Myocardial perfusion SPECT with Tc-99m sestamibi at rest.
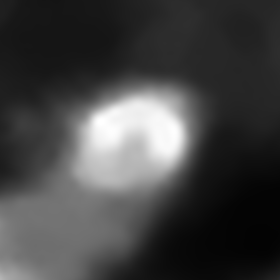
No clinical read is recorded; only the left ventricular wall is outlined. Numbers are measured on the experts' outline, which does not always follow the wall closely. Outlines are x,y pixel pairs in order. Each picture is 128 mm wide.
On short-axis slices the anterior wall is at the top and the septum on the left; the apex points right on the vertical and up on the horizontal long axis.
Apical short-axis slice.
Wall outline [130,84,173,85,181,90,195,133,189,156,167,186,148,196,83,197,78,194,66,163,70,133,84,107].
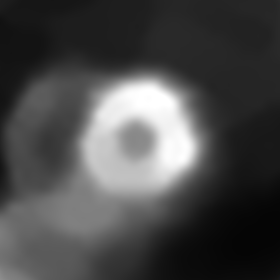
Mid-ventricular short-axis slice.
Wall outline [123,72,157,73,189,93,203,132,206,151,199,171,191,182,162,202,100,202,82,188,78,177,77,133,90,95].
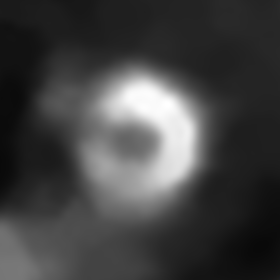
Short axis, basal third.
Wall outline [118,68,150,68,164,77,177,78,198,99,205,116,204,157,196,176,162,206,138,215,127,202,93,188,80,157,80,147,94,128,88,99]; cavity [127,134,141,136,146,144,132,160,125,157,120,143,110,140,112,135].
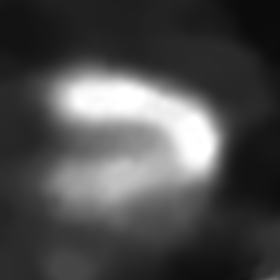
Vertical long axis.
Wall outline [76,65,103,65,163,81,188,90,207,103,224,131,213,178,167,198,150,195,98,215,69,205,55,169,66,158,103,150,120,139,116,134,99,137,82,133,53,115,45,88,64,70].
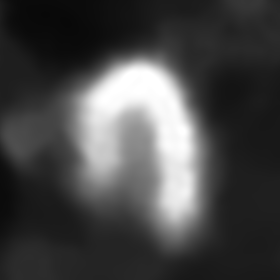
Horizontal long-axis slice.
Wall outline [131,55,164,59,191,91,190,100,206,155,202,218,182,239,171,234,147,203,144,178,149,165,143,159,128,166,123,182,110,184,97,193,90,191,81,179,80,155,71,138,73,114,67,101,104,65].
Volume of the experts' 3D outline of the wall: 174 mL.